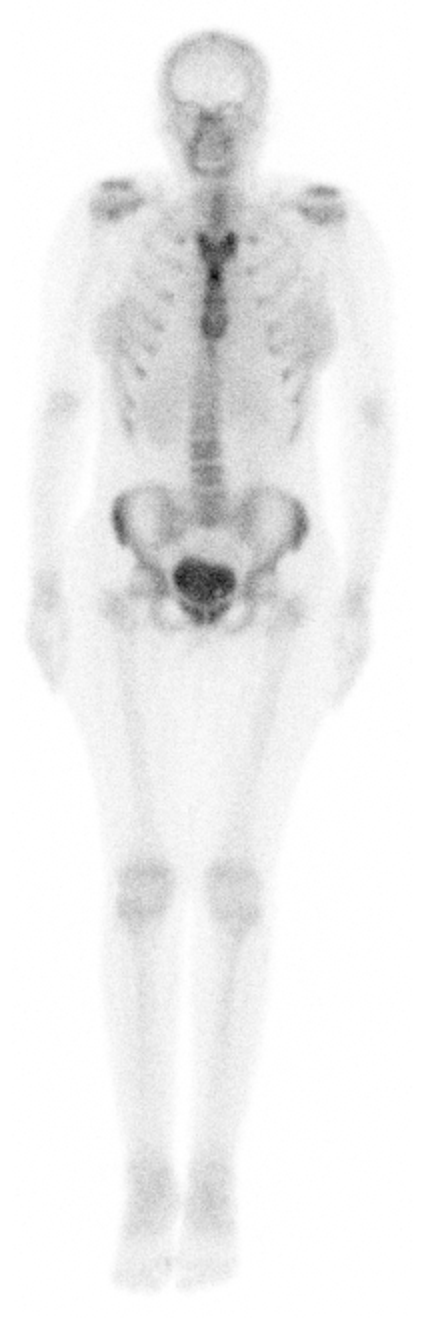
Anterior.
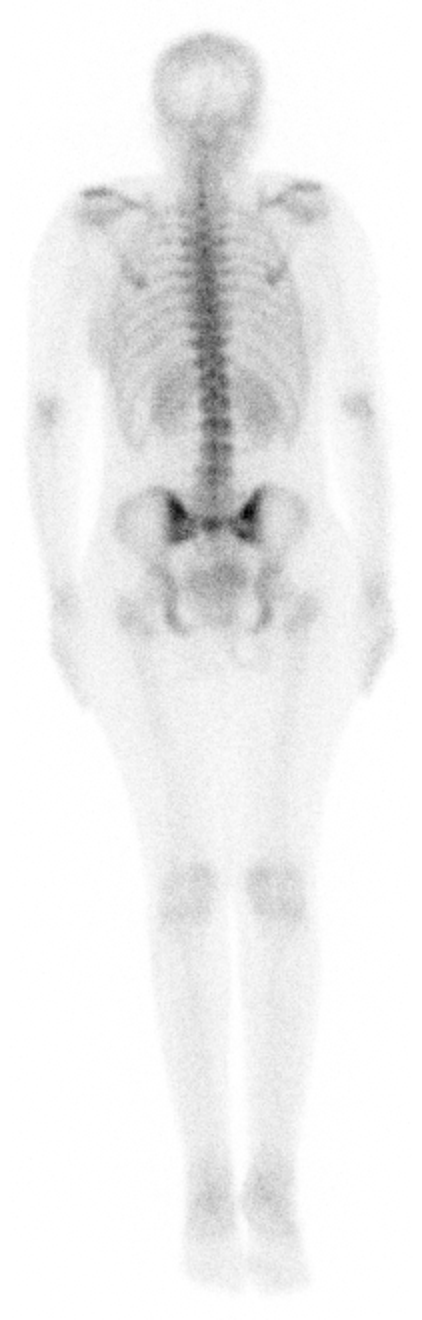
Posterior.
Bone scintigraphy of the whole body.
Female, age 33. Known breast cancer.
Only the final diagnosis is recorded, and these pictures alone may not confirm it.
Impression: no bone metastases.